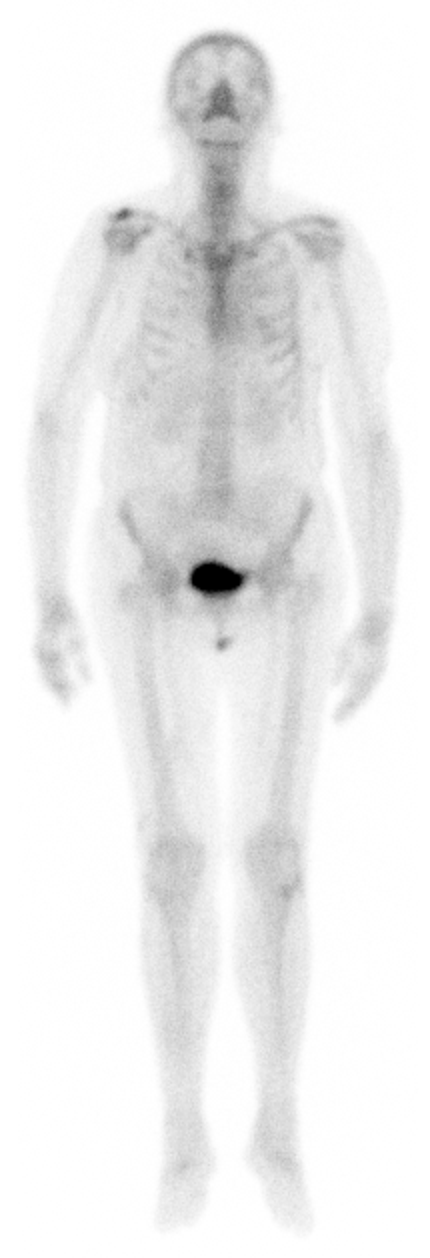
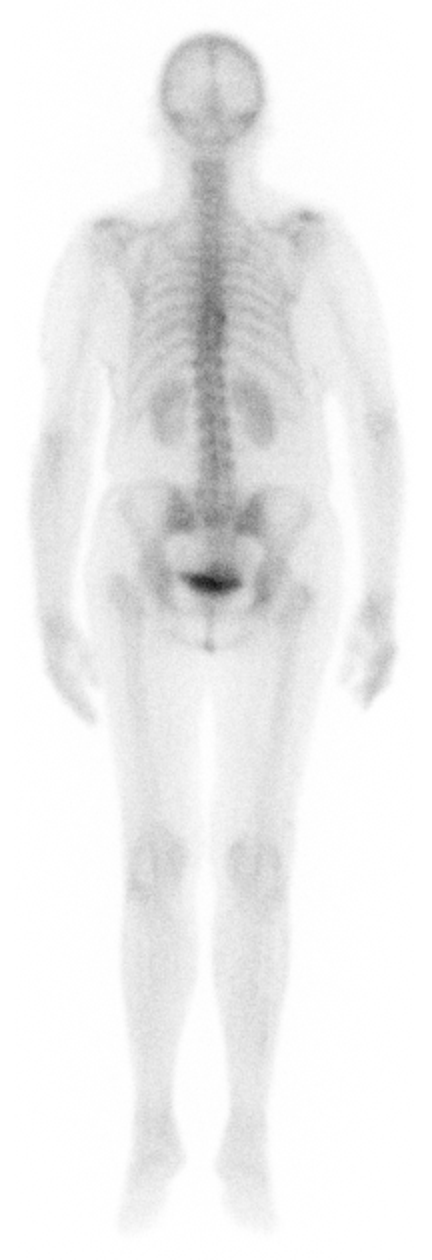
Bone scintigraphy of the whole body.
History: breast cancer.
Anterior and posterior views.
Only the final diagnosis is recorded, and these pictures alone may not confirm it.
Final read: no bone metastases.